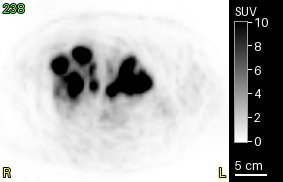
Axial 18F-FDG PET slices in inverted grey.
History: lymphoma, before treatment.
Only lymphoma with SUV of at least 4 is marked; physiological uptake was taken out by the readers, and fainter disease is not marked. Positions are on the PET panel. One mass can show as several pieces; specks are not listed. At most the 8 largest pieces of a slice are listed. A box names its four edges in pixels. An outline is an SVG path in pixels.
Slice 238, abdomen: tumour on the right, outline M74 46L68 53H57L50 60L53 95L68 103L70 109L80 105L86 94L83 91L85 89L95 96L100 91L93 51L88 46Z, SUVmax 33.8; mainly on the left, crossing the midline, outline M127 56L119 61L118 69L106 64V75L110 81L103 95L111 103L121 96L132 99L142 96L153 88V77L135 56Z, SUVmax 21.3.
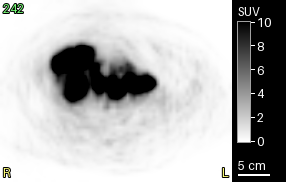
Slice 242, abdomen: tumour on both sides of the midline, mainly on the right, outline M74 43L57 50L50 57L53 85L67 106H82L91 96L96 102L104 99L108 110L109 109L111 103L118 106L127 96L131 103L145 99L159 85L152 73H141L129 60H113L108 66L106 60L99 57L95 46Z, SUVmax 31.1.
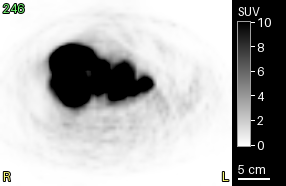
Slice 246, abdomen: tumour on both sides of the midline, mainly on the right, outline M64 43L46 58L50 77L46 88L60 106L71 113L85 110L94 100L107 106L135 103L138 96H145L156 88V81L148 73L136 71V64L132 60L101 56L88 43Z, SUVmax 31.5.
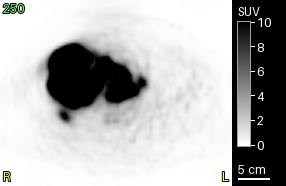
Slice 250, abdomen: tumour on both sides of the midline, mainly on the right, outline M64 43L46 58V92L59 108L56 115L64 123L73 119L75 113L88 110L95 103L119 106L138 100L149 86V80L142 73L134 76L128 63L115 60L108 53H101L85 43Z, SUVmax 31.2.
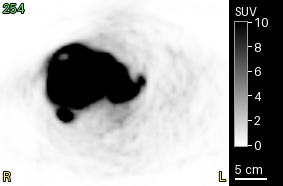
Slice 254, pelvis: tumour on both sides of the midline, mainly on the right, outline M67 43L46 58L40 71L46 75V98L56 111V118L61 123H72L81 113L95 106H111L114 110L121 106L128 110L129 105L143 92L146 77L137 73L134 79L129 67L106 50H98L88 43Z, SUVmax 33.7.
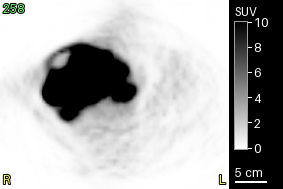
Slice 258, pelvis: tumour on both sides of the midline, mainly on the right, outline M71 43L50 54L46 61V78L40 87L43 102L56 111L64 123H75L89 109H96L101 103L129 106L136 99L139 87L133 81V71L119 53L95 43Z, SUVmax 33.7.
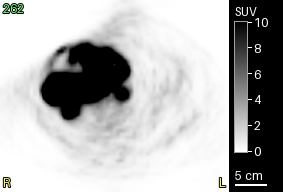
Slice 262, pelvis: tumour mainly on the right, crossing the midline, outline M80 40L112 44L128 60V68L132 72L126 84L132 88V94L122 106L116 102L108 106L104 102L102 108L88 106L78 118L68 122L58 108H50L44 102L40 84L46 76V64L50 58L62 46Z, SUVmax 32.8.
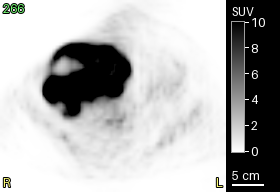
Slice 266, pelvis: tumour mainly on the right, crossing the midline, outline M67 43L50 60V71L43 81V98L60 111L64 119H76L85 106L94 103L105 106L112 103L115 106L113 101L123 98L126 82L133 75L126 54L115 43Z, SUVmax 33.5.
These slices show tumour from the abdomen to the pelvis; the highest SUV on them is 33.8.
Histology: diffuse large B-cell lymphoma.